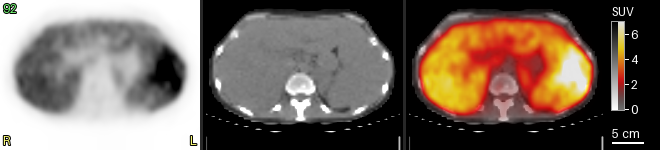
FDG PET/CT cross-sections from the top down: PET, CT and both together.
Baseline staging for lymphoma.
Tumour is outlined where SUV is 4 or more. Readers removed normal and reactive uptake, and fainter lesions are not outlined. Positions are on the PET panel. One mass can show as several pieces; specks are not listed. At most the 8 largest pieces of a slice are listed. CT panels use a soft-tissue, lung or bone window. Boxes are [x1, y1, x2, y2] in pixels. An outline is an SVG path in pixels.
Slice 92, abdomen: tumour near the midline, box [102, 25, 108, 32], SUVmax 4.2; on the left, box [123, 30, 135, 45], SUVmax 4.4; on the left, box [130, 90, 135, 95], SUVmax 4.1; in the spleen, outline M145 38L140 43V50L150 57V61L145 74L137 82L140 90L137 97L145 100L147 95L151 93L155 97L153 108H157L175 100L180 95L185 80V66L169 45Z, SUVmax 11.9.
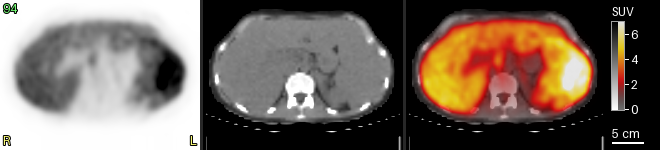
Slice 94, abdomen: tumour on the left, box [112, 28, 118, 43], SUVmax 4.3; in the spleen, outline M124 29L132 31L140 50L150 52V59L142 61L145 71L137 79L140 95H148L152 99L153 105L158 104L159 98L170 100L174 98L183 87L185 66L183 61L157 38L141 35L132 28H125Z, SUVmax 10.4; on the left, box [125, 40, 132, 45], SUVmax 4.2.
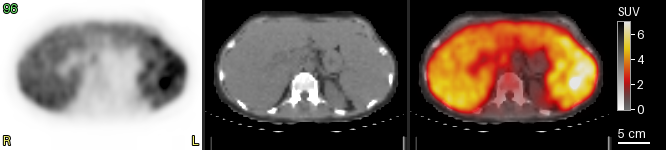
Slice 96, abdomen: tumour on the left, box [115, 28, 127, 35], SUVmax 4.1; in the spleen, outline M138 30L132 39L141 43L142 49L152 54L145 58V71L140 73L137 80L142 87V95L152 99V105L155 108L172 100L182 90L187 68L182 58L156 35H146Z, SUVmax 9.5.
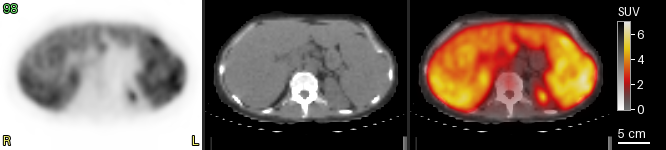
Slice 98, abdomen: tumour in the spleen, outline M145 35L142 41V54L145 57V71L137 79L145 95L152 99L155 105H159L182 90L185 66L181 60L174 58L167 51L159 38L154 35Z, SUVmax 6.5.
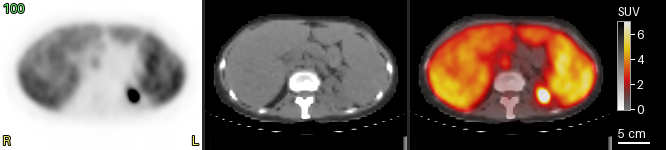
Slice 100, abdomen: tumour in the spleen, outline M147 38L149 44L145 50L147 57L145 70L147 72L140 85L145 93L153 95L158 103H164L180 89L182 68L179 65H173L171 60H166L167 53L162 46L154 38Z, SUVmax 6.0.
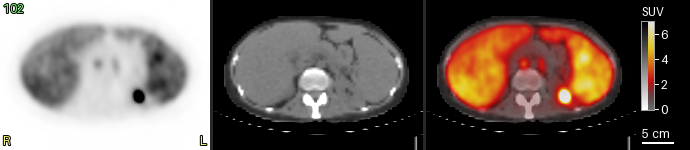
Slice 102, abdomen: tumour in the spleen, outline M158 40L157 47L148 53L150 56L147 59V66L150 69V79L147 82V89L153 95H158L160 100H170L180 90L185 71L178 72L180 63H172L168 59V54L158 39Z, SUVmax 6.5.
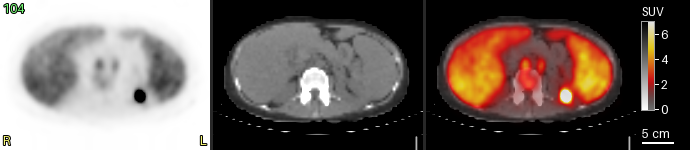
Slice 104, abdomen: tumour in the spleen, outline M155 48L152 54L150 85L160 95L166 93L172 95L182 83L178 74L183 72V66L180 63L171 65L167 63L163 59V51Z, SUVmax 5.5.
These slices show tumour at the level of the abdomen, in the spleen; the highest SUV on them is 11.9.
Histology: diffuse large B-cell lymphoma.